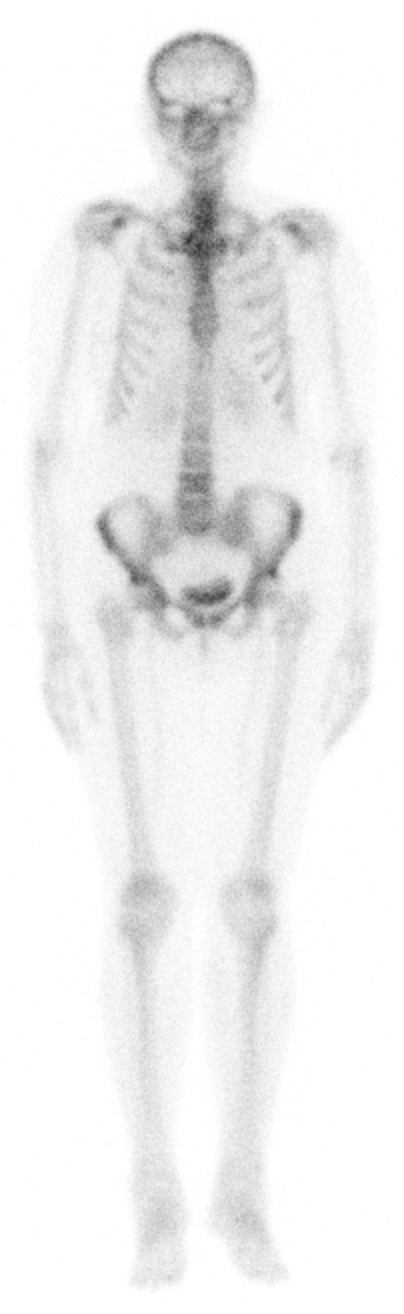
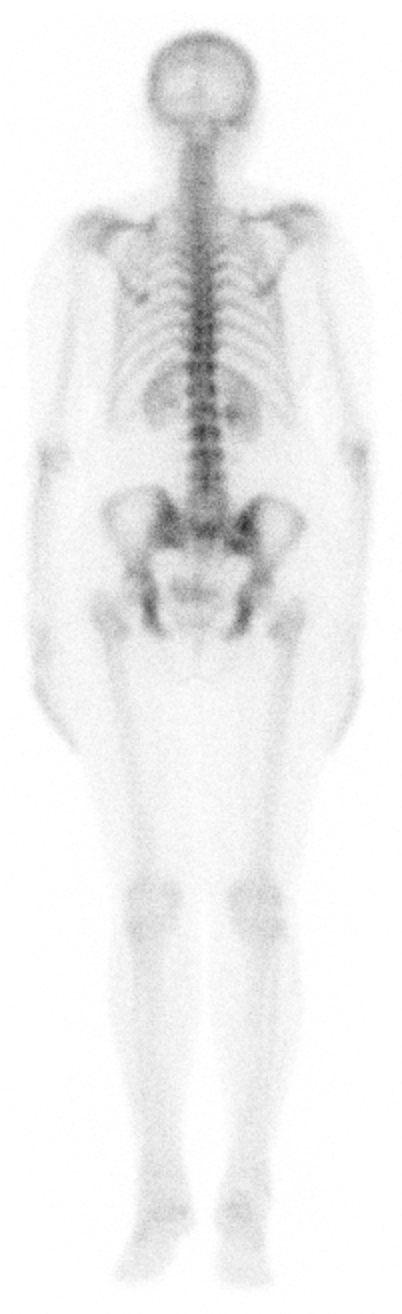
Bone scintigraphy of the whole body.
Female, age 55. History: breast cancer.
Anterior and posterior views.
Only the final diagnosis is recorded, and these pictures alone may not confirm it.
Conclusion: no bone metastases.